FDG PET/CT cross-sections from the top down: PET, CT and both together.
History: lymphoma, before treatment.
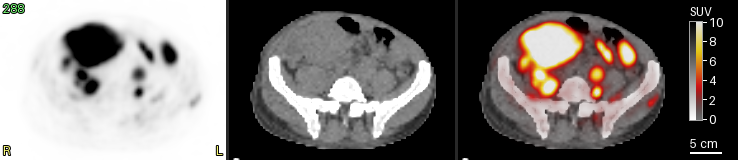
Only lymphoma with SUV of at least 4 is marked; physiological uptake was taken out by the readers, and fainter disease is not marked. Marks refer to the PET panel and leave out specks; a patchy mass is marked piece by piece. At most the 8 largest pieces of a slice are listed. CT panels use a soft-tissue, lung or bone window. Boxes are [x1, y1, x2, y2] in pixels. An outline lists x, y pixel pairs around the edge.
{"slice": 288, "level": "pelvis", "tumour": [{"place": "mainly on the right, crossing the midline", "outline": [84, 23, 63, 34, 61, 39, 66, 54, 61, 61, 61, 68, 65, 71, 72, 66, 74, 68, 74, 86, 81, 90, 85, 97, 93, 97, 99, 91, 102, 82, 89, 73, 117, 58, 122, 53, 124, 41, 116, 30, 104, 23], "suv_max": 14.5}, {"place": "on the left", "box": [132, 69, 145, 81], "suv_max": 8.6}, {"place": "on the left", "box": [135, 86, 145, 99], "suv_max": 11.6}, {"place": "on the left", "outline": [140, 41, 137, 44, 140, 51, 150, 63, 155, 63, 152, 48, 147, 46, 145, 41], "suv_max": 11.8}, {"place": "on the left", "box": [160, 41, 178, 66], "suv_max": 12.0}]}
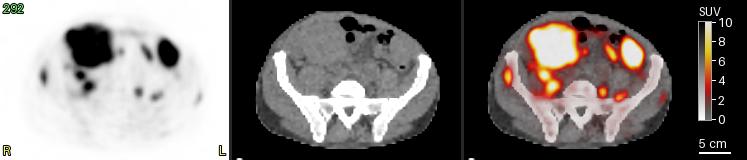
{"slice": 292, "level": "pelvis", "tumour": [{"place": "on the right", "box": [41, 69, 48, 84], "suv_max": 8.3}, {"place": "on the right", "outline": [84, 23, 77, 28, 69, 28, 64, 33, 64, 43, 71, 55, 71, 63, 74, 65, 71, 68, 74, 70, 74, 78, 81, 82, 81, 95, 88, 97, 97, 88, 97, 82, 87, 75, 87, 72, 112, 63, 117, 54, 112, 47, 112, 31, 109, 28, 99, 23], "suv_max": 15.1}, {"place": "on the left", "box": [135, 89, 142, 97], "suv_max": 7.2}, {"place": "on the left", "box": [142, 46, 153, 61], "suv_max": 8.7}, {"place": "on the left", "outline": [161, 38, 155, 49, 158, 61, 161, 66, 174, 69, 178, 66, 181, 52, 167, 38], "suv_max": 13.8}]}
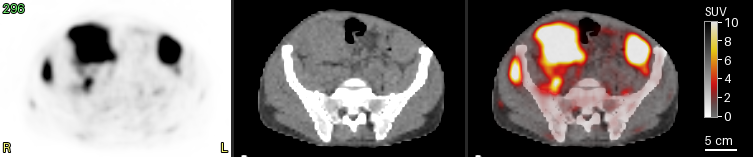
{"slice": 296, "level": "pelvis", "tumour": [{"place": "on the right", "box": [41, 58, 53, 84], "suv_max": 12.9}, {"place": "on the right", "outline": [82, 23, 69, 28, 66, 37, 74, 48, 71, 63, 76, 67, 79, 76, 84, 78, 84, 82, 76, 88, 88, 94, 94, 85, 94, 77, 86, 74, 86, 70, 90, 66, 116, 63, 117, 51, 112, 47, 109, 28, 99, 23], "suv_max": 15.3}, {"place": "on the left", "outline": [163, 33, 157, 39, 157, 60, 163, 66, 169, 66, 175, 70, 175, 73, 180, 73, 178, 65, 183, 55, 183, 46, 171, 35], "suv_max": 14.7}]}
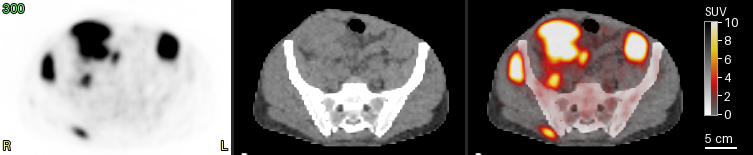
{"slice": 300, "level": "pelvis", "tumour": [{"place": "on the right", "outline": [47, 53, 41, 61, 41, 79, 53, 84, 56, 81, 56, 64, 53, 62, 53, 54], "suv_max": 13.4}, {"place": "on the right", "outline": [82, 20, 80, 23, 72, 25, 69, 32, 76, 42, 76, 53, 79, 55, 81, 63, 90, 64, 93, 61, 108, 59, 116, 64, 119, 61, 119, 51, 113, 51, 109, 47, 112, 29, 106, 23, 98, 20], "suv_max": 14.4}, {"place": "on the right", "box": [74, 127, 86, 137], "suv_max": 8.9}, {"place": "on the right", "box": [79, 74, 91, 89], "suv_max": 9.2}, {"place": "on the left", "outline": [163, 31, 157, 37, 155, 50, 160, 61, 172, 63, 180, 53, 180, 41, 172, 33], "suv_max": 13.6}]}
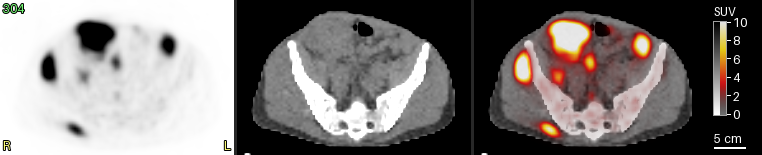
{"slice": 304, "level": "pelvis", "tumour": [{"place": "on the right", "outline": [49, 50, 41, 61, 41, 78, 53, 84, 59, 75, 56, 72, 56, 57], "suv_max": 13.4}, {"place": "on the right", "outline": [73, 122, 66, 125, 69, 132, 81, 137, 84, 130], "suv_max": 10.0}, {"place": "on the right", "outline": [82, 20, 74, 28, 81, 52, 92, 53, 97, 61, 104, 61, 109, 45, 117, 38, 117, 31, 113, 25, 103, 23, 101, 20], "suv_max": 14.2}, {"place": "on the right", "box": [79, 71, 89, 81], "suv_max": 5.9}, {"place": "near the midline", "box": [112, 56, 122, 71], "suv_max": 8.4}, {"place": "on the left", "box": [160, 33, 176, 58], "suv_max": 12.0}]}
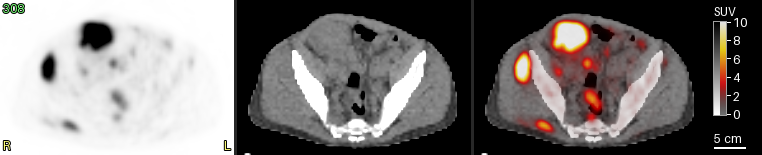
{"slice": 308, "level": "pelvis", "tumour": [{"place": "on the right", "box": [41, 53, 56, 81], "suv_max": 12.5}, {"place": "on the right", "box": [64, 122, 76, 130], "suv_max": 6.6}, {"place": "on the right", "outline": [90, 20, 81, 24, 79, 48, 87, 48, 99, 53, 114, 43, 114, 31, 111, 25], "suv_max": 14.2}, {"place": "near the midline", "box": [109, 59, 117, 68], "suv_max": 6.0}, {"place": "near the midline", "outline": [115, 92, 112, 94, 112, 99, 124, 109, 122, 94], "suv_max": 6.0}]}
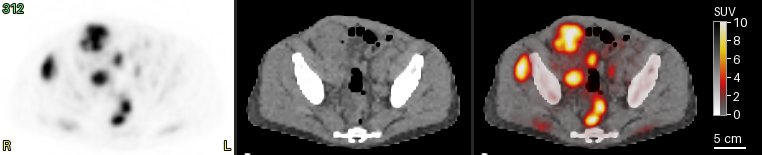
{"slice": 312, "level": "pelvis", "tumour": [{"place": "on the right", "box": [41, 56, 56, 81], "suv_max": 10.8}, {"place": "on the right", "outline": [88, 25, 86, 34, 81, 39, 81, 47, 85, 51, 99, 53, 104, 48, 109, 31, 103, 25], "suv_max": 11.3}, {"place": "on the right", "box": [92, 71, 109, 86], "suv_max": 9.7}, {"place": "near the midline", "box": [112, 53, 122, 66], "suv_max": 8.2}, {"place": "near the midline", "outline": [123, 99, 120, 102, 120, 110, 112, 117, 112, 124, 115, 127, 125, 123, 127, 116, 132, 111, 130, 100], "suv_max": 10.6}]}
These slices show tumour at the level of the pelvis, on both sides; the highest SUV on them is 15.3.
Histology: diffuse large B-cell lymphoma.